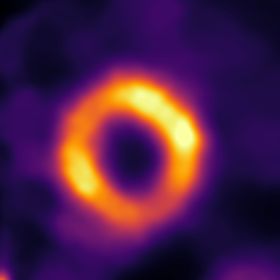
Myocardial perfusion SPECT with Tc-99m sestamibi.
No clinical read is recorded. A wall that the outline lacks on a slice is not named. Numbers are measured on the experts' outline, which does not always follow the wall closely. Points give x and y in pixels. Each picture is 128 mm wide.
Apical short-axis slice.
Anterior wall at x=130, y=93, lateral wall at x=186, y=150, inferior wall at x=129, y=216 and septum at x=74, y=150.
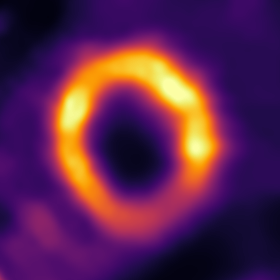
Short axis, mid-ventricle.
Anterior wall at x=138, y=65, lateral wall at x=201, y=140, inferior wall at x=138, y=221 and septum at x=67, y=139.
Mean counts as a share of the ventricle's peak: anterior wall 65%, lateral wall 65%, inferior wall 45% and septum 65%.
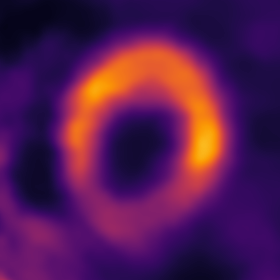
Short axis, basal third.
Anterior wall at x=146, y=63, lateral wall at x=207, y=134, inferior wall at x=146, y=216 and septum at x=78, y=133.
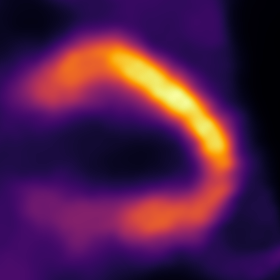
Vertical long axis.
Anterior wall at x=127, y=64, apex at x=216, y=148 and inferior wall at x=129, y=221.
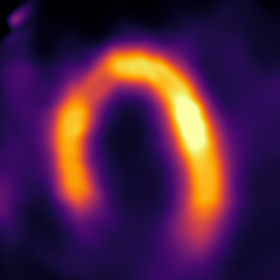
Horizontal long axis.
Apex at x=139, y=66, lateral wall at x=201, y=149 and septum at x=68, y=149.